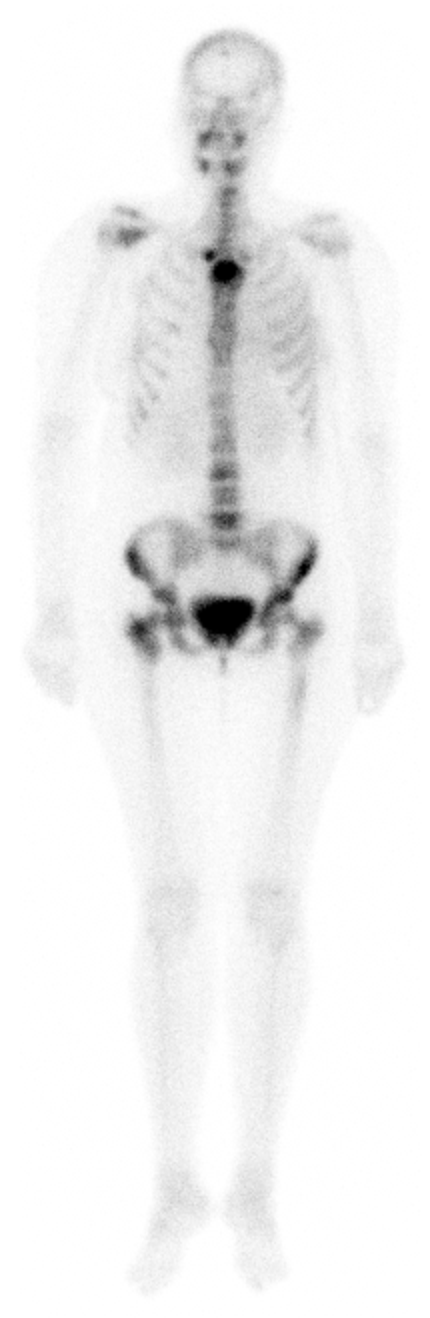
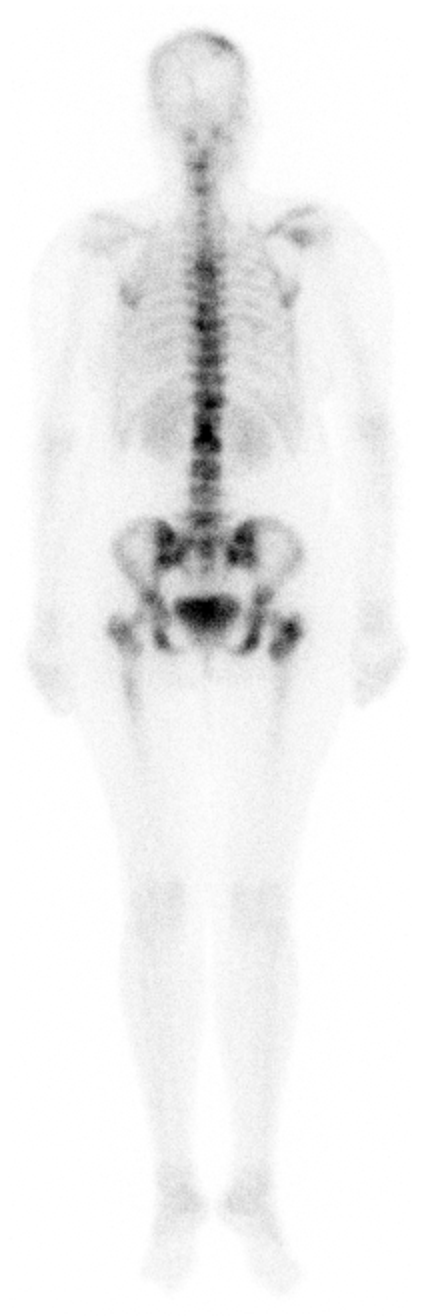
Whole-body bone scintigraphy with Tc-99m MDP.
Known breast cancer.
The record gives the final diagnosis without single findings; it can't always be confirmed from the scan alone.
{"views": ["anterior", "posterior"], "diagnosis": "bone metastases"}